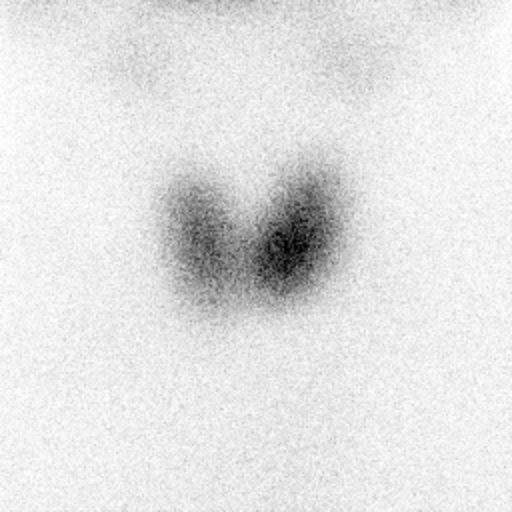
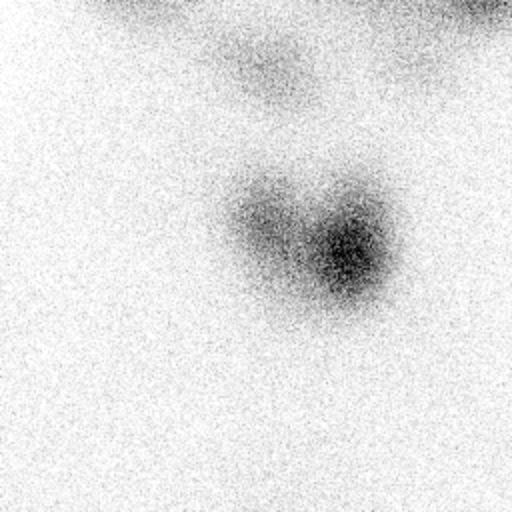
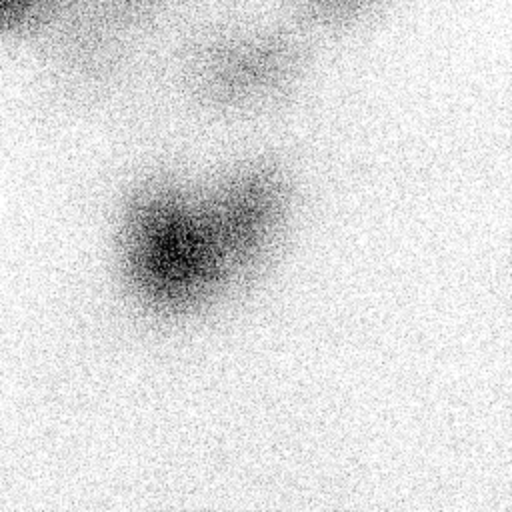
Planar thyroid scintigraphy, 99mTc-pertechnetate.
Anterior, right anterior oblique and left anterior oblique views.
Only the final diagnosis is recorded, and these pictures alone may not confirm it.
Reported diagnosis: nodular goiter.